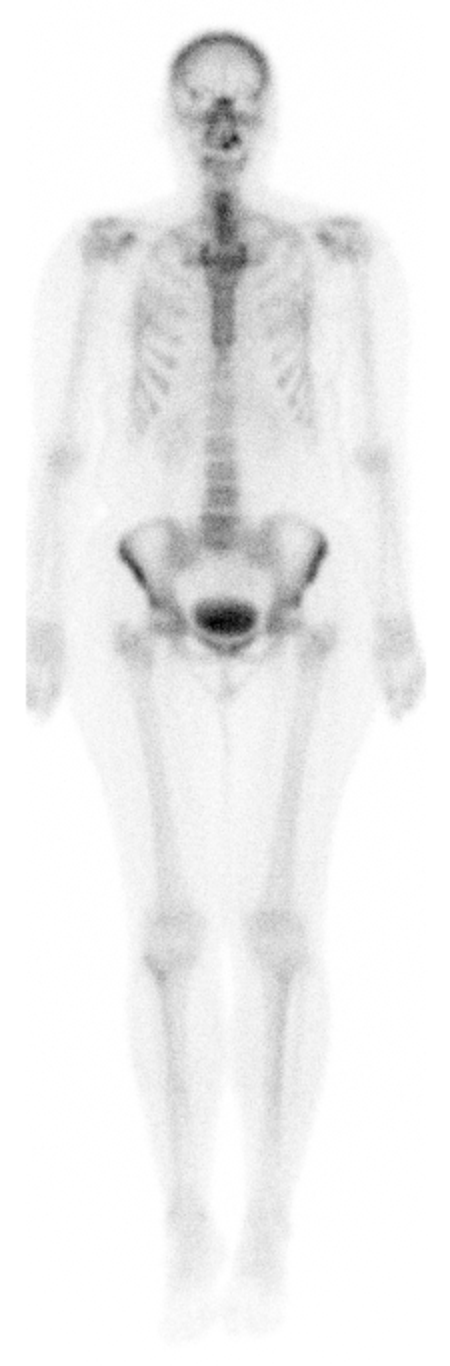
Anterior.
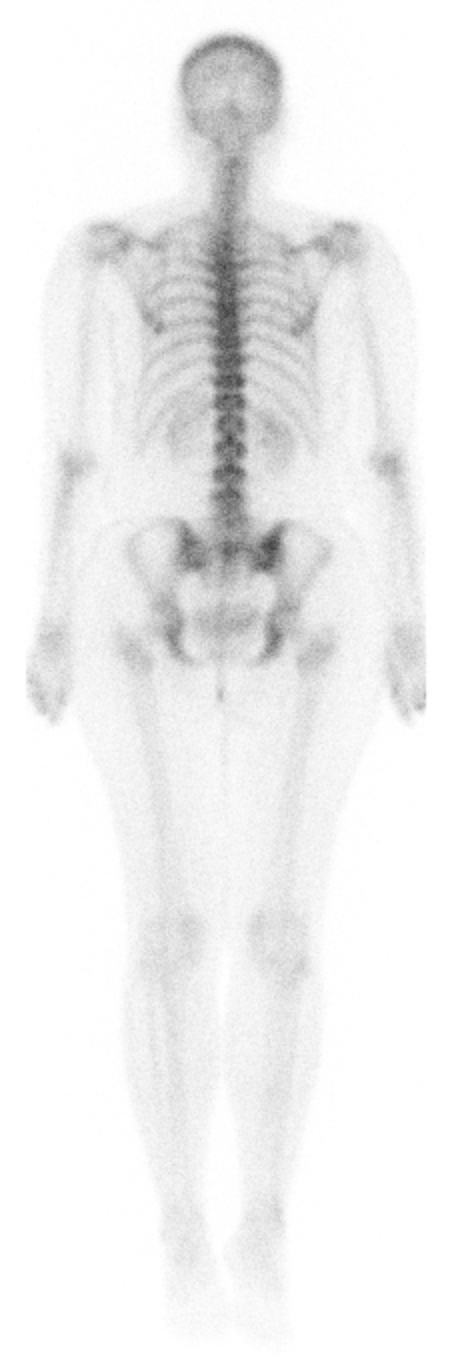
Posterior.
Bone scintigraphy of the whole body.
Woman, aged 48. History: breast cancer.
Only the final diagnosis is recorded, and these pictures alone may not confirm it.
Final read: no bone metastases.